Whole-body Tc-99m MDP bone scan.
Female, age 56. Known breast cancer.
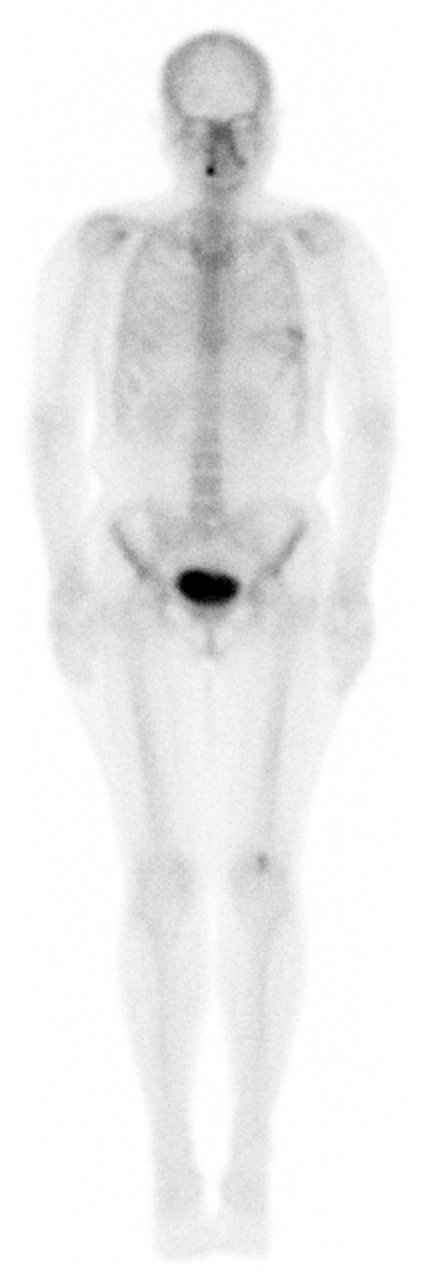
Anterior projection.
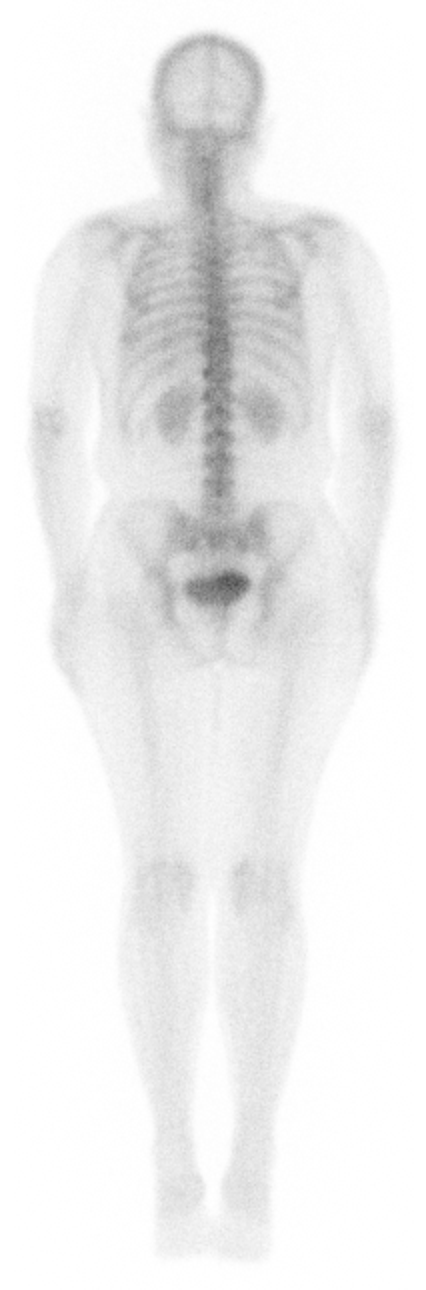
Posterior projection.
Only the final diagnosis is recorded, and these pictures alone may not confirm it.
Nuclear physician's diagnosis: no bone metastases.